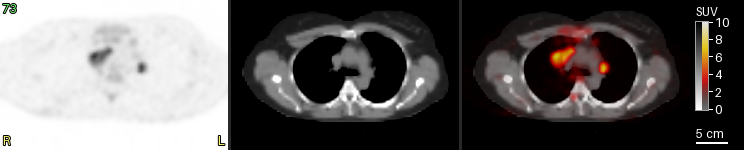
Axial 18F-FDG PET/CT slices; each shows PET in inverted grey, CT and fused PET/CT.
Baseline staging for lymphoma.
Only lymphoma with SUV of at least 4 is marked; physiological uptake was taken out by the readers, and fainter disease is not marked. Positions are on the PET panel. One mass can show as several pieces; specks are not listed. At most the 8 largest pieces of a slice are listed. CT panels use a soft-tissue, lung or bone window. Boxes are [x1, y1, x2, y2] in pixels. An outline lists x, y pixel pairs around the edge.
{"slice": 73, "level": "chest", "tumour": [{"place": "in the mediastinum, on the right", "outline": [105, 48, 96, 53, 90, 53, 90, 62, 93, 65, 102, 63, 114, 51], "suv_max": 8.3}, {"place": "on the left", "box": [138, 63, 145, 73], "suv_max": 7.4}]}
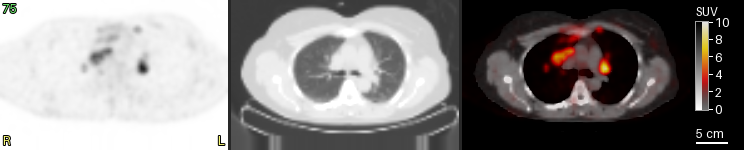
{"slice": 75, "level": "chest", "tumour": [{"place": "on the right", "outline": [105, 48, 90, 56, 96, 65, 113, 51], "suv_max": 6.7}, {"place": "on the left", "box": [138, 60, 148, 73], "suv_max": 8.8}]}
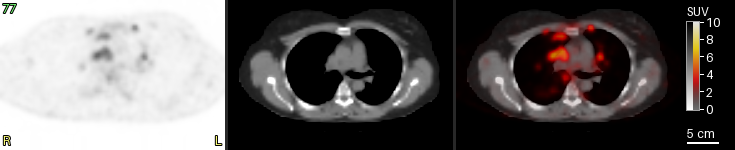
{"slice": 77, "level": "chest", "tumour": [{"place": "in the mediastinum, on the right", "box": [93, 48, 110, 60], "suv_max": 6.1}]}
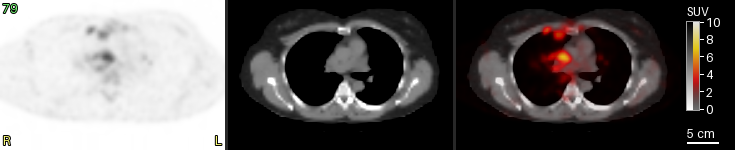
{"slice": 79, "level": "chest", "tumour": [{"place": "in the mediastinum, near the midline", "box": [100, 53, 115, 63], "suv_max": 6.7}]}
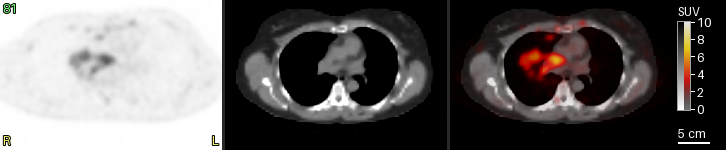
{"slice": 81, "level": "chest", "tumour": [{"place": "on the right", "outline": [87, 50, 71, 62, 72, 62, 89, 60, 90, 53], "suv_max": 5.5}, {"place": "on the right", "box": [92, 68, 97, 73], "suv_max": 4.8}, {"place": "in the mediastinum, near the midline", "box": [98, 55, 115, 65], "suv_max": 6.6}]}
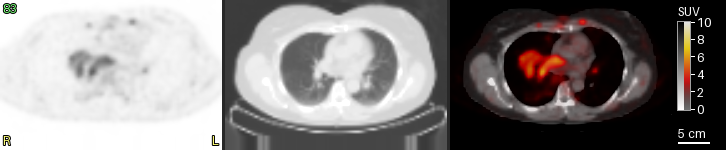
{"slice": 83, "level": "chest", "tumour": [{"place": "on the right", "outline": [78, 53, 69, 59, 74, 64, 77, 60, 79, 62, 77, 64, 77, 74, 82, 75, 82, 65, 91, 56], "suv_max": 5.5}, {"place": "in the mediastinum, on the right", "outline": [98, 58, 90, 68, 90, 75, 94, 75, 102, 65, 112, 65, 109, 58], "suv_max": 6.1}]}
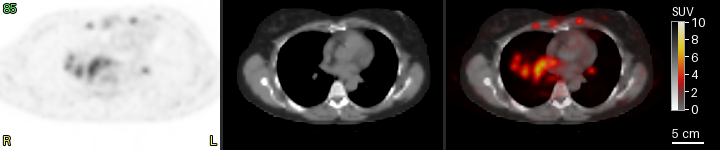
{"slice": 85, "level": "chest", "tumour": [{"place": "on the right", "box": [75, 68, 83, 78], "suv_max": 5.8}, {"place": "in the mediastinum, on the right", "outline": [95, 58, 87, 66, 87, 74, 92, 78, 104, 65, 110, 65, 109, 60], "suv_max": 7.1}]}
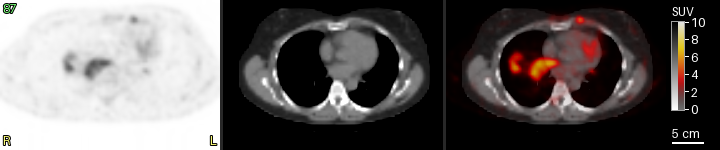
{"slice": 87, "level": "chest", "tumour": [{"place": "on the right", "box": [65, 60, 73, 73], "suv_max": 6.1}, {"place": "on the right", "box": [85, 60, 110, 78], "suv_max": 6.7}]}
On these slices: tumour at the level of the chest, partly in the mediastinum, on both sides, SUVmax 8.8.
Tissue diagnosis: Hodgkin lymphoma.